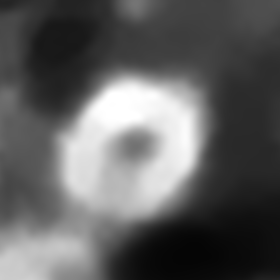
Tc-99m MIBI myocardial perfusion SPECT at rest, CZT camera.
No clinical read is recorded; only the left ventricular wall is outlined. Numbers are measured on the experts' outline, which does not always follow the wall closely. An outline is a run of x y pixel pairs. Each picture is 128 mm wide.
On short-axis slices the anterior wall is at the top and the septum on the left; the apex points right on the vertical and up on the horizontal long axis.
Short axis, apical third.
Wall outline 118 73 178 84 201 101 203 111 204 143 192 173 171 201 134 220 108 219 83 203 70 201 61 189 55 166 55 148 64 129 79 119 87 101; cavity 131 133 146 134 150 139 149 147 135 158 124 154 124 140.
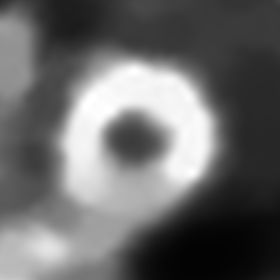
Mid-ventricular short-axis slice.
Wall outline 117 56 134 56 145 64 168 65 178 73 191 75 217 121 218 146 203 177 185 194 137 221 118 223 108 229 62 192 59 137 68 121 69 103 80 86 97 66; cavity 127 117 149 118 165 135 164 148 138 169 119 167 105 147 107 128.
Mean counts as a share of the ventricle's peak: anterior wall 86%, lateral wall 86%, inferior wall 67% and septum 84%.
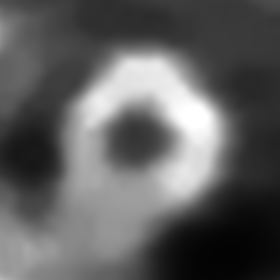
Basal short-axis slice.
Wall outline 131 49 159 50 185 68 203 94 218 105 222 125 222 150 212 176 198 194 176 206 160 206 145 215 126 215 113 207 90 205 75 190 74 105 96 76; cavity 121 111 152 111 172 139 168 151 135 178 113 169 99 150 100 130.
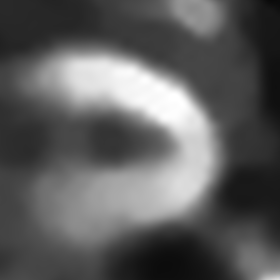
Vertical long-axis slice.
Wall outline 90 49 105 49 114 56 128 57 154 72 164 73 179 82 207 116 214 134 216 169 189 209 164 220 149 221 135 221 122 213 77 212 80 194 98 173 147 169 167 157 171 150 170 135 162 125 130 116 121 109 81 110 44 82 43 74 51 61 63 59 75 50.
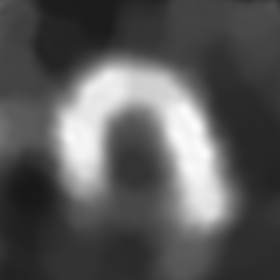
Horizontal long axis.
Wall outline 109 61 162 68 170 76 180 78 199 104 217 146 219 179 228 193 224 220 219 226 188 223 178 211 172 157 159 138 157 119 147 108 131 106 109 122 95 193 80 191 65 172 59 162 60 149 51 135 53 121 77 82.
Volume of the experts' 3D outline of the wall: 203 mL.